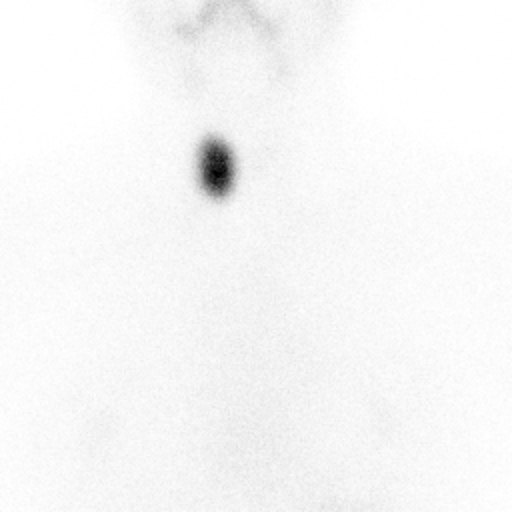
Anterior projection.
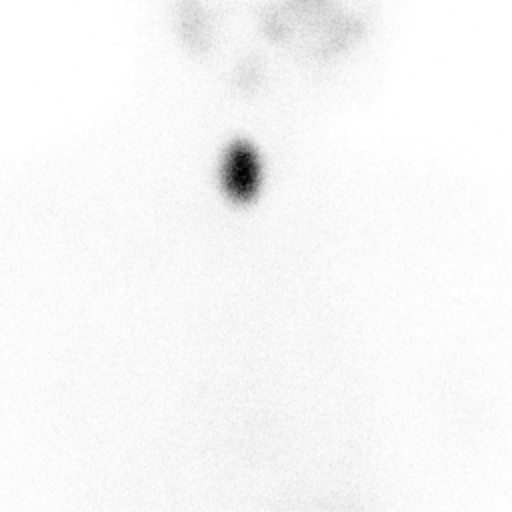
Right anterior oblique (RAO) projection.
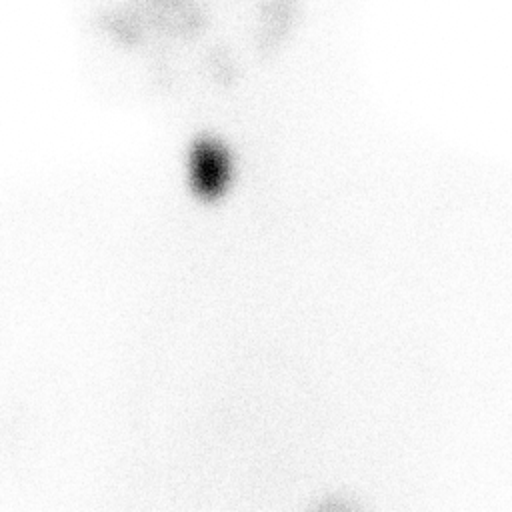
Left anterior oblique (LAO) projection.
Thyroid scintigraphy with Tc-99m pertechnetate.
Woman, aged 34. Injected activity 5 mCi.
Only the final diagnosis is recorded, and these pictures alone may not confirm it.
{"views": ["anterior", "right anterior oblique", "left anterior oblique"], "diagnosis": "nodular goiter"}